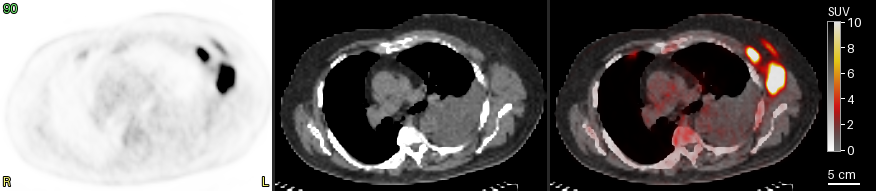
PET/CT with FDG, axial slices, top to bottom.
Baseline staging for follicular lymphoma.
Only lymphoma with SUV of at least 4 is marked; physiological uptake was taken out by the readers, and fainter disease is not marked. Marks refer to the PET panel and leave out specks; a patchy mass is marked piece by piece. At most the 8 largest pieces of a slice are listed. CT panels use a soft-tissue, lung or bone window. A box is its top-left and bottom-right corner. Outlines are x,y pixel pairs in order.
Slice 90, chest: tumour in the axilla, on the left, box (196, 46), (211, 64), SUVmax 21.5; in the axilla, on the left, box (216, 43), (226, 53), SUVmax 5.8; in the axilla, on the left, outline [222,61,216,69,216,88,219,94,226,94,236,84,236,72,231,64], SUVmax 22.9.
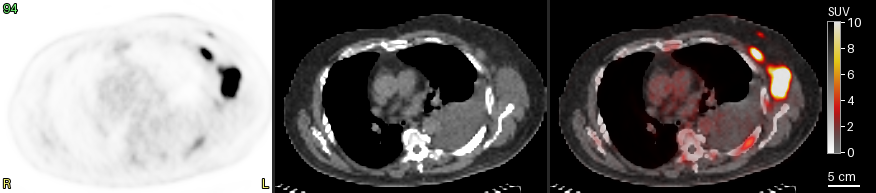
Slice 94, chest: tumour in the axilla, on the left, box (198, 48), (214, 61), SUVmax 18.6; in the axilla, on the left, outline [219,66,216,69,221,78,221,96,224,99,236,99,241,71,236,66], SUVmax 20.9.
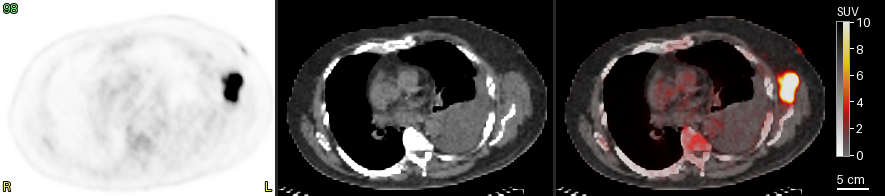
Slice 98, chest: tumour in the axilla, on the left, outline [230,71,222,77,224,99,237,104,244,79,238,71], SUVmax 19.6.
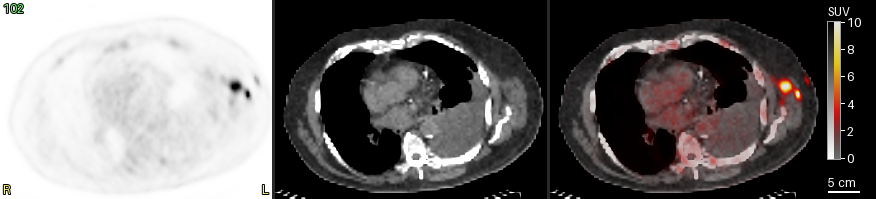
Slice 102, chest: tumour on the left, box (229, 82), (241, 94), SUVmax 11.2; on the left, box (244, 89), (252, 99), SUVmax 13.9.
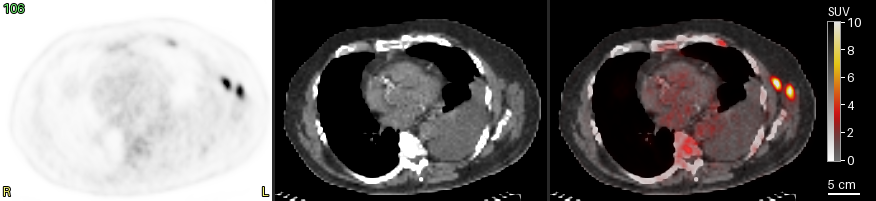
Slice 106, chest: tumour on the left, box (221, 76), (231, 89), SUVmax 12.6; on the left, box (236, 84), (244, 99), SUVmax 11.4.
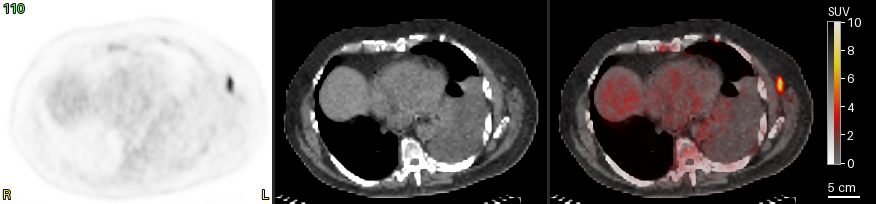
Slice 110, diaphragm: tumour on the left, box (226, 77), (234, 92), SUVmax 9.0.
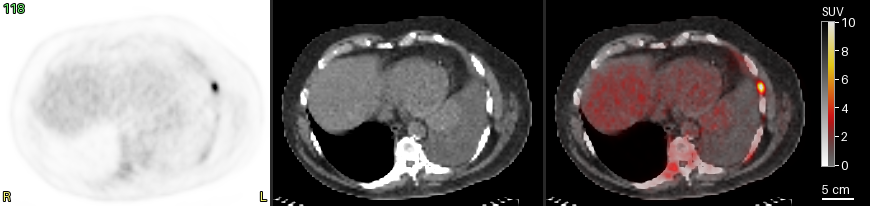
Slice 118, diaphragm: tumour on the left, box (211, 81), (219, 92), SUVmax 13.1.
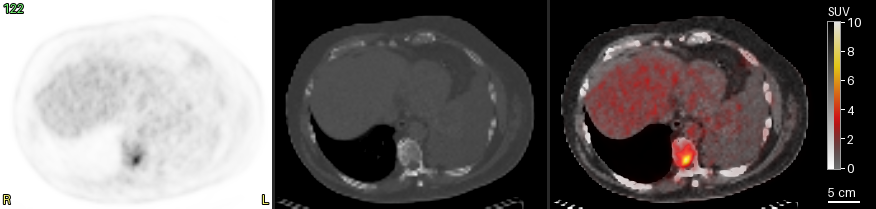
Slice 122, diaphragm: tumour in bone, near the midline, box (132, 151), (142, 166), SUVmax 8.7.
These slices show tumour from the chest to the diaphragm, mostly in the axilla; the highest SUV on them is 22.9.